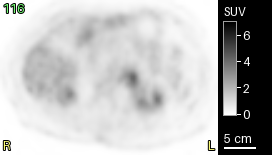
FDG PET cross-sections from the top down.
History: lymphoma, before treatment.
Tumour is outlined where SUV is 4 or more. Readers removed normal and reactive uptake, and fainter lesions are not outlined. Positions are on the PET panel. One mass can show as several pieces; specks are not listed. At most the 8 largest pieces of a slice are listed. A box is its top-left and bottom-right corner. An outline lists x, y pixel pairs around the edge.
Slice 116, abdomen: tumour on the left, box (130, 75), (135, 80), SUVmax 4.2.
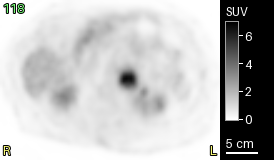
Slice 118, abdomen: tumour on the left, box (120, 72), (135, 88), SUVmax 6.8.
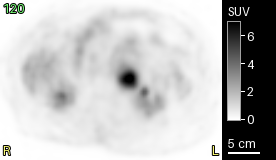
Slice 120, abdomen: tumour on the left, box (120, 70), (137, 88), SUVmax 7.8.
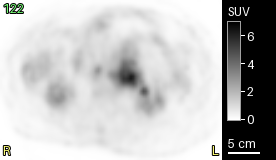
Slice 122, abdomen: tumour on the left, box (117, 65), (137, 85), SUVmax 6.4.
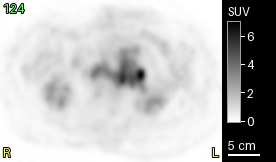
Slice 124, abdomen: tumour on the left, outline [123, 62, 122, 68, 115, 75, 121, 85, 128, 82, 133, 85, 145, 79, 144, 70, 131, 72, 127, 68, 127, 63], SUVmax 7.1.
On these slices: tumour at the level of the abdomen, on the left, SUVmax 7.8.
Histology: follicular lymphoma.